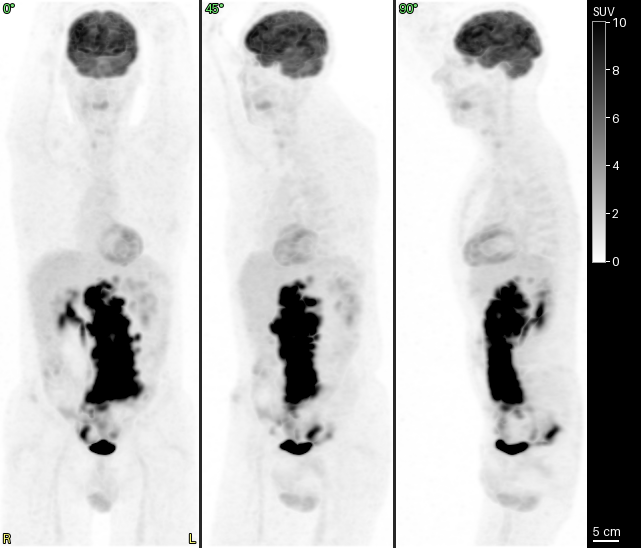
Whole-body FDG PET MIP from 3 directions, grey scale SUV 0 to 10.
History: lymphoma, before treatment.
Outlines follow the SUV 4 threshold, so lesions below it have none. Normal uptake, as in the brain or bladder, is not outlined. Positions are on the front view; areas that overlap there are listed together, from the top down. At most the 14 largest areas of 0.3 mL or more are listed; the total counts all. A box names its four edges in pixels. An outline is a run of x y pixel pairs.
1. Outline 102 280 87 286 83 292 83 306 91 313 91 321 85 322 83 328 95 341 95 345 91 348 91 360 95 379 85 392 81 407 89 418 93 418 94 412 107 412 114 402 118 404 137 400 145 390 137 377 139 370 135 367 135 357 141 348 133 347 133 343 141 340 141 334 132 336 129 333 131 320 123 311 125 298 112 296 115 286: from the abdomen to the pelvis, mainly on the left, crossing the midline, 905 mL, SUVmax 19.6.
Total metabolic tumour volume (TMTV) 905 mL; SUVmax 19.6. All outlined disease lies below the diaphragm.
Tissue diagnosis: diffuse large B-cell lymphoma.